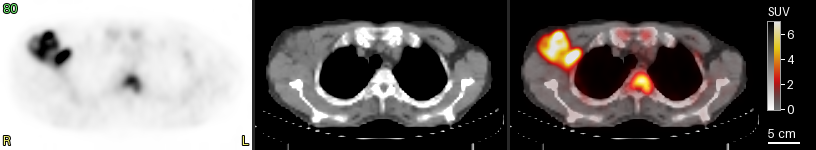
FDG PET/CT cross-sections from the top down: PET, CT and both together.
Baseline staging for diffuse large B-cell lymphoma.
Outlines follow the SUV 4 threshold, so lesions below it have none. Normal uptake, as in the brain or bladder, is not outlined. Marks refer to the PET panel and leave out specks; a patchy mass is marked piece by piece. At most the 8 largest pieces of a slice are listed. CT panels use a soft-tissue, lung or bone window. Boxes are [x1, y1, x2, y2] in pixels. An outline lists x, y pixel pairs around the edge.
{"slice": 80, "level": "chest", "tumour": [{"place": "in the axilla, on the right", "outline": [48, 30, 35, 38, 37, 46, 30, 49, 38, 60, 48, 60, 59, 68, 70, 57, 70, 51, 57, 48, 55, 33], "suv_max": 12.2}, {"place": "in bone, near the midline", "box": [125, 75, 140, 90], "suv_max": 6.6}]}
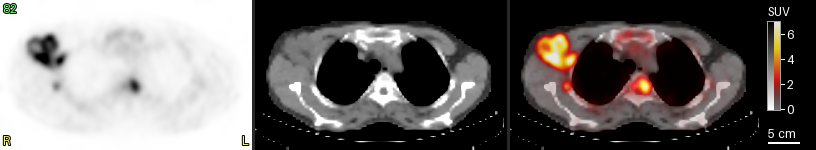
{"slice": 82, "level": "chest", "tumour": [{"place": "in the axilla, on the right", "outline": [46, 35, 41, 40, 35, 38, 30, 41, 30, 45, 36, 43, 40, 47, 39, 50, 30, 51, 32, 57, 48, 68, 54, 65, 62, 65, 65, 62, 64, 55, 58, 58, 52, 56, 57, 50, 55, 36], "suv_max": 9.2}, {"place": "in bone, on the left", "box": [130, 80, 140, 93], "suv_max": 6.3}]}
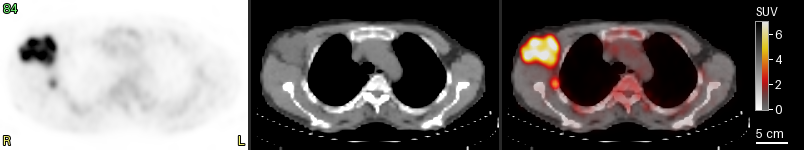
{"slice": 84, "level": "chest", "tumour": [{"place": "in the axilla, on the right", "outline": [46, 35, 41, 40, 30, 38, 23, 48, 20, 48, 20, 57, 27, 64, 29, 60, 38, 60, 50, 65, 55, 60, 57, 48, 55, 41], "suv_max": 8.9}]}
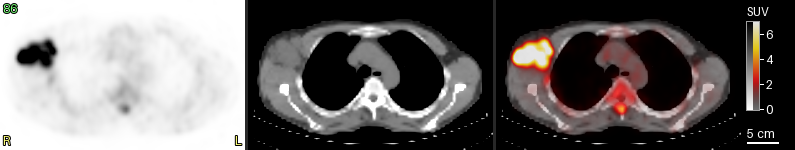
{"slice": 86, "level": "chest", "tumour": [{"place": "in the axilla, on the right", "outline": [46, 40, 31, 42, 17, 54, 17, 61, 21, 65, 39, 63, 44, 68, 49, 68, 58, 52, 52, 40], "suv_max": 14.5}]}
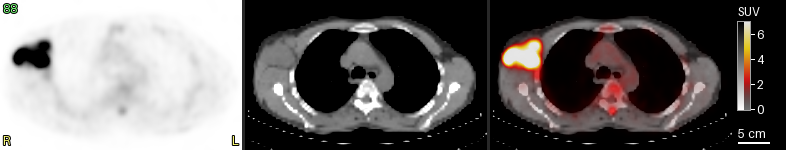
{"slice": 88, "level": "chest", "tumour": [{"place": "in the axilla, on the right", "outline": [40, 40, 31, 47, 19, 47, 12, 56, 12, 61, 16, 65, 31, 65, 38, 70, 49, 68, 50, 43, 47, 40], "suv_max": 17.0}]}
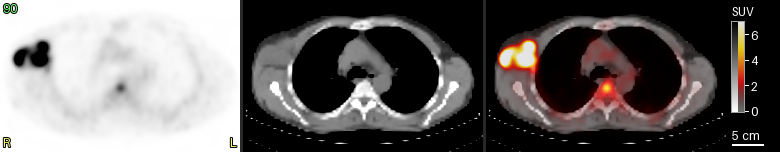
{"slice": 90, "level": "chest", "tumour": [{"place": "in the axilla, on the right", "outline": [40, 40, 34, 47, 23, 47, 18, 50, 12, 61, 18, 67, 25, 64, 26, 60, 29, 60, 33, 67, 47, 67, 50, 64, 48, 53, 50, 45, 45, 40], "suv_max": 14.5}, {"place": "in bone, near the midline", "box": [117, 85, 125, 92], "suv_max": 5.3}]}
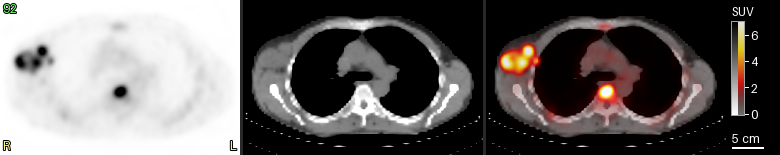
{"slice": 92, "level": "chest", "tumour": [{"place": "in the axilla, on the right", "outline": [41, 45, 37, 49, 36, 55, 31, 55, 27, 60, 24, 55, 18, 55, 15, 58, 15, 64, 21, 70, 29, 68, 37, 70, 48, 54, 48, 49], "suv_max": 9.2}, {"place": "in bone, near the midline", "box": [113, 85, 128, 98], "suv_max": 11.4}]}
These slices show tumour at the level of the chest, mostly in the axilla, on both sides; the highest SUV on them is 17.0.